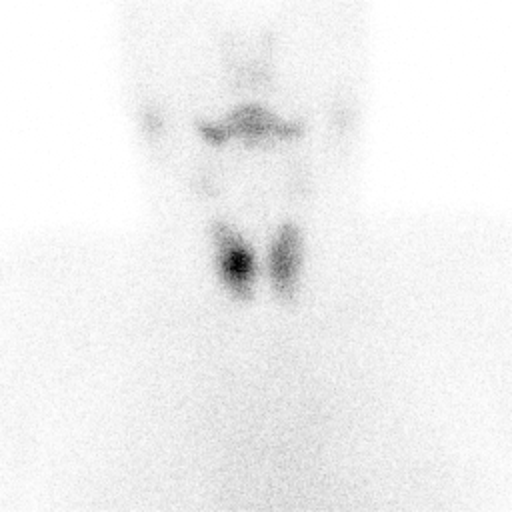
Anterior projection.
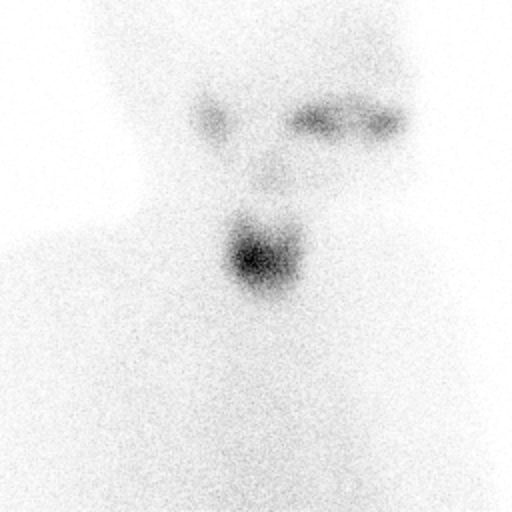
Right anterior oblique (RAO) projection.
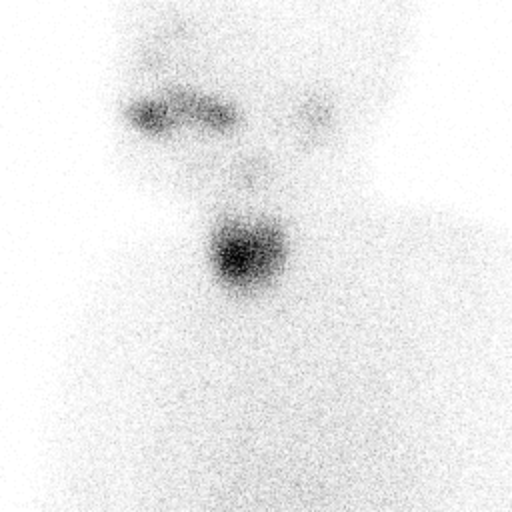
Left anterior oblique (LAO) projection.
Planar thyroid scintigraphy, 99mTc-pertechnetate.
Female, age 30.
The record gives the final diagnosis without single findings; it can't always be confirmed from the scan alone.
Nuclear physician's diagnosis: nodular goiter.